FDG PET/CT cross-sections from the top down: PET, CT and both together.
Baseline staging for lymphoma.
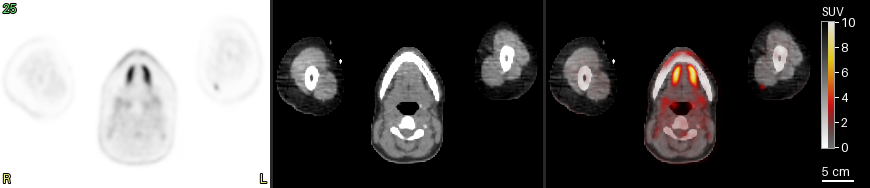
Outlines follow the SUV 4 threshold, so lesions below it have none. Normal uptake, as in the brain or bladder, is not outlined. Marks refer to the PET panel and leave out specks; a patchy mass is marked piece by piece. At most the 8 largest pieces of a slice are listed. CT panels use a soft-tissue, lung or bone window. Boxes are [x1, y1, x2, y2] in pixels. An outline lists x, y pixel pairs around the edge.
{"slice": 25, "level": "neck", "tumour": [{"place": "on the left", "box": [142, 65, 150, 85], "suv_max": 9.4}]}
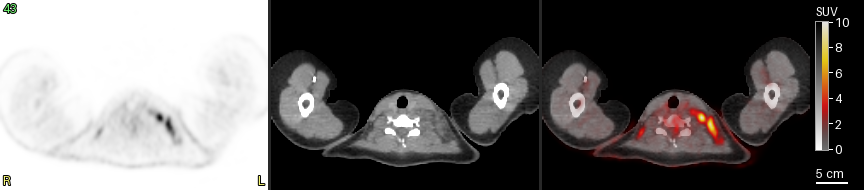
{"slice": 43, "level": "neck", "tumour": [{"place": "on the left", "box": [155, 113, 164, 122], "suv_max": 9.9}, {"place": "on the left", "box": [166, 118, 174, 137], "suv_max": 9.4}]}
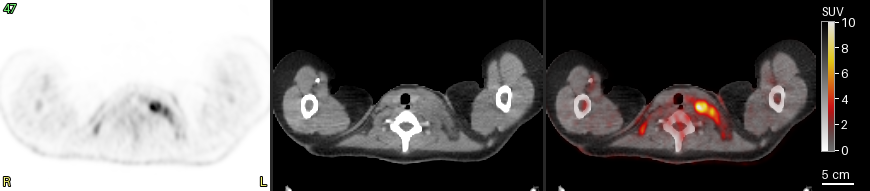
{"slice": 47, "level": "lower neck and thoracic inlet", "tumour": [{"place": "on the left", "outline": [152, 101, 149, 102, 149, 109, 153, 113, 158, 113, 165, 116, 172, 123, 173, 118, 171, 117, 171, 111, 169, 108, 163, 107, 159, 101], "suv_max": 10.9}]}
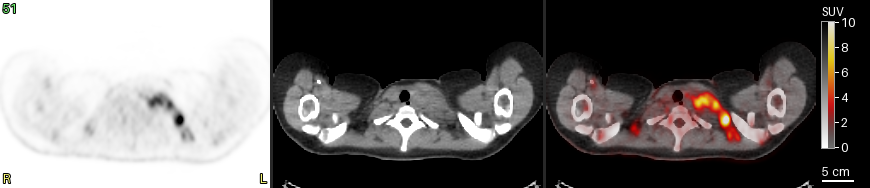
{"slice": 51, "level": "lower neck and thoracic inlet", "tumour": [{"place": "on the left", "outline": [157, 94, 156, 96, 147, 99, 149, 108, 165, 105, 168, 111, 173, 110, 174, 124, 181, 128, 185, 124, 185, 117, 176, 110, 171, 99, 164, 94], "suv_max": 13.8}]}
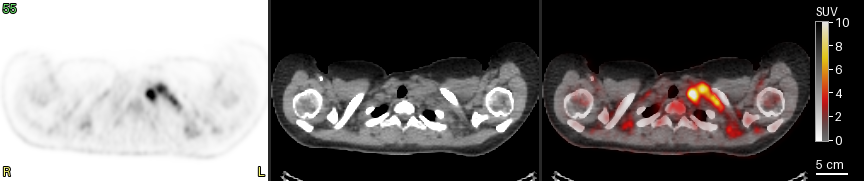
{"slice": 55, "level": "lower neck and thoracic inlet", "tumour": [{"place": "on the left", "outline": [157, 84, 149, 87, 145, 91, 145, 97, 150, 102, 155, 102, 157, 101, 158, 96, 164, 97, 173, 106, 181, 109, 178, 100, 169, 93, 167, 87, 164, 84], "suv_max": 12.0}]}
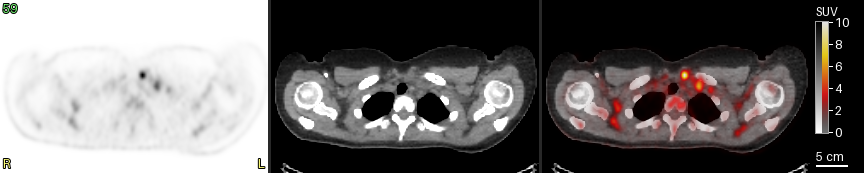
{"slice": 59, "level": "lower neck and thoracic inlet", "tumour": [{"place": "on the left", "box": [140, 72, 147, 79], "suv_max": 10.1}, {"place": "on the left", "box": [154, 81, 160, 91], "suv_max": 6.5}]}
These slices show tumour from the neck to the thoracic inlet, on the left; the highest SUV on them is 13.8.
Histology: Hodgkin lymphoma.